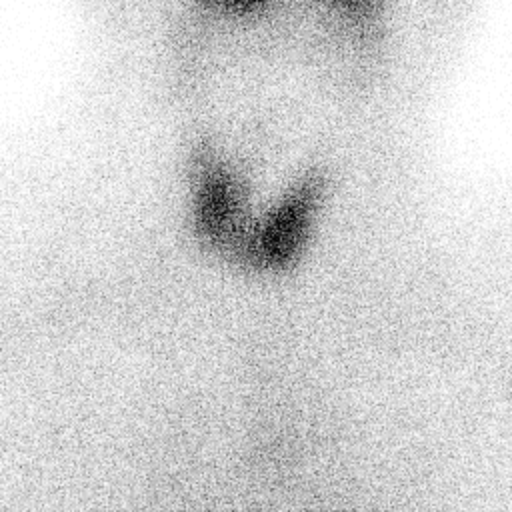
Thyroid scintigraphy with Tc-99m pertechnetate.
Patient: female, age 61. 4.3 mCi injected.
Anterior view.
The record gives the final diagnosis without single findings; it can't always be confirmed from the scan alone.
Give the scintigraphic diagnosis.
Multinodular goiter.